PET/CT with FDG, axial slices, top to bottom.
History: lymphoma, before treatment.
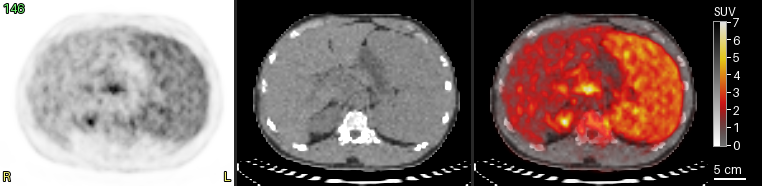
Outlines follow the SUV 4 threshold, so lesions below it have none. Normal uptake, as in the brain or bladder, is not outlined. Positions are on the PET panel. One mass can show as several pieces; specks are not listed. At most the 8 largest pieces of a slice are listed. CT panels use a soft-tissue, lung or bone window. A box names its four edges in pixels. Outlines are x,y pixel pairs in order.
Slice 146, abdomen:
- Near the midline, box left=102, top=84, right=125, bottom=94, SUVmax 6.9
- On the left, box left=142, top=38, right=148, bottom=46, SUVmax 4.1
- On the left, box left=142, top=110, right=148, bottom=120, SUVmax 4.6
- On the left, box left=150, top=51, right=155, bottom=59, SUVmax 5.2
- On the left, box left=153, top=66, right=160, bottom=71, SUVmax 4.2
- On the left, box left=158, top=107, right=165, bottom=115, SUVmax 5.6
- On the left, box left=163, top=48, right=170, bottom=58, SUVmax 4.5
- In the spleen, box left=165, top=110, right=170, bottom=122, SUVmax 4.6
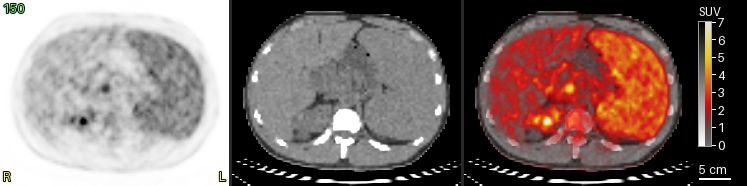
Slice 150, abdomen:
- On the right, box left=102, top=84, right=109, bottom=92, SUVmax 5.7
- On the left, box left=132, top=41, right=135, bottom=46, SUVmax 4.2
- On the left, box left=135, top=105, right=137, bottom=112, SUVmax 5.4
- On the left, box left=150, top=69, right=160, bottom=81, SUVmax 5.8
- On the left, box left=150, top=102, right=158, bottom=104, SUVmax 4.7
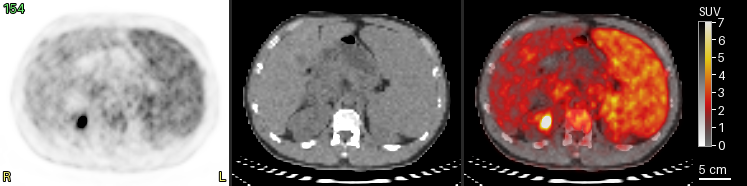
Slice 154, abdomen:
- On the left, box left=143, top=97, right=155, bottom=107, SUVmax 5.3
- On the left, box left=150, top=31, right=155, bottom=36, SUVmax 4.5
- In the spleen, box left=176, top=89, right=180, bottom=99, SUVmax 4.5
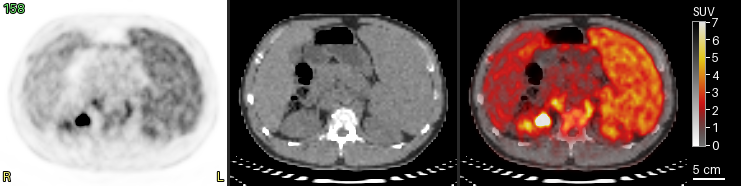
Slice 158, abdomen:
- On the left, box left=125, top=102, right=133, bottom=117, SUVmax 6.1
- On the left, box left=143, top=104, right=153, bottom=115, SUVmax 4.5
- On the left, box left=146, top=31, right=153, bottom=36, SUVmax 4.5
- On the left, box left=148, top=92, right=150, bottom=99, SUVmax 4.4
- On the left, box left=150, top=71, right=155, bottom=76, SUVmax 4.4
- In the spleen, box left=163, top=94, right=166, bottom=99, SUVmax 4.1
- In the spleen, box left=168, top=89, right=173, bottom=92, SUVmax 4.1
- In the spleen, box left=173, top=94, right=181, bottom=104, SUVmax 4.6
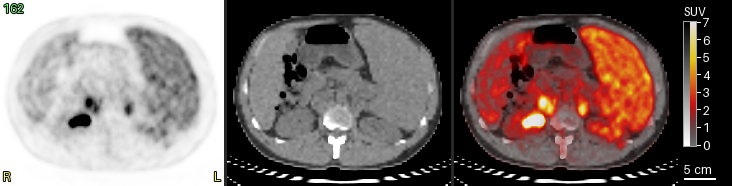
Slice 162, abdomen:
- On the left, box left=125, top=104, right=132, bottom=115, SUVmax 6.5
- On the left, box left=137, top=31, right=143, bottom=41, SUVmax 4.7
- On the left, box left=143, top=43, right=150, bottom=48, SUVmax 4.5
- On the left, box left=145, top=31, right=153, bottom=38, SUVmax 4.5
- On the left, box left=148, top=74, right=158, bottom=82, SUVmax 5.9
- In the spleen, box left=160, top=79, right=165, bottom=89, SUVmax 5.2
- In the spleen, box left=163, top=112, right=173, bottom=122, SUVmax 4.7
- In the spleen, box left=173, top=84, right=180, bottom=94, SUVmax 5.2
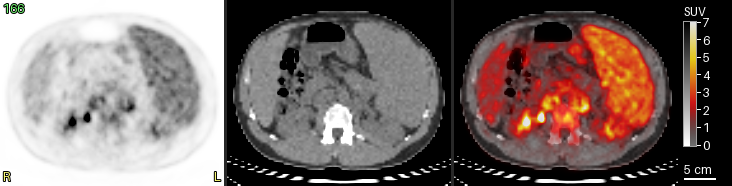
Slice 166, abdomen:
- On the left, outline [128,98,126,107,124,107,120,101,120,109,123,112,132,112,135,109], SUVmax 7.3
- On the left, box left=137, top=36, right=145, bottom=43, SUVmax 4.4
- On the left, box left=138, top=28, right=147, bottom=33, SUVmax 4.5
- On the left, outline [147,45,142,49,145,55,152,56,156,65,161,59,153,55], SUVmax 5.3
- On the left, box left=148, top=82, right=155, bottom=87, SUVmax 5.3
- On the left, box left=163, top=69, right=178, bottom=84, SUVmax 5.0
- On the left, box left=171, top=89, right=178, bottom=97, SUVmax 4.7
- On the left, box left=178, top=102, right=183, bottom=110, SUVmax 4.7
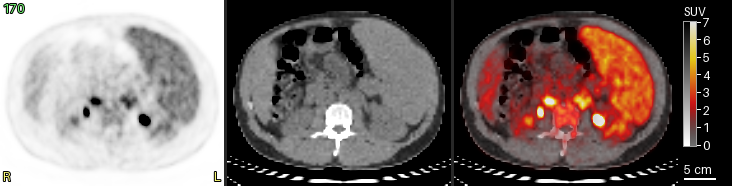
Slice 170, abdomen:
- On the left, outline [123,97,120,102,125,104,128,110,137,102,135,97,129,99], SUVmax 6.6
- On the left, box left=130, top=28, right=137, bottom=33, SUVmax 4.9
- On the left, box left=148, top=54, right=160, bottom=71, SUVmax 4.9
- On the left, box left=158, top=97, right=163, bottom=102, SUVmax 4.7
- On the left, box left=160, top=79, right=168, bottom=86, SUVmax 5.1
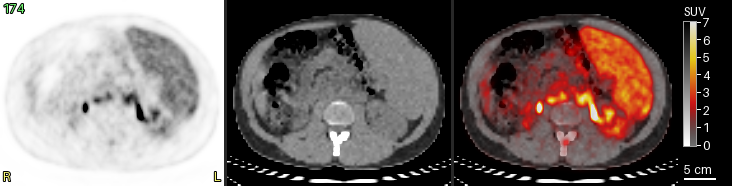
Slice 174, abdomen:
- On the left, outline [123,94,125,104,133,102,135,109,140,106,137,94,128,94,126,97,123,93], SUVmax 9.2
- On the left, box left=138, top=31, right=148, bottom=36, SUVmax 4.3
- On the left, box left=150, top=64, right=158, bottom=71, SUVmax 4.3
These slices show tumour at the level of the abdomen, partly in the spleen, on both sides; the highest SUV on them is 9.2.
Histology: follicular lymphoma.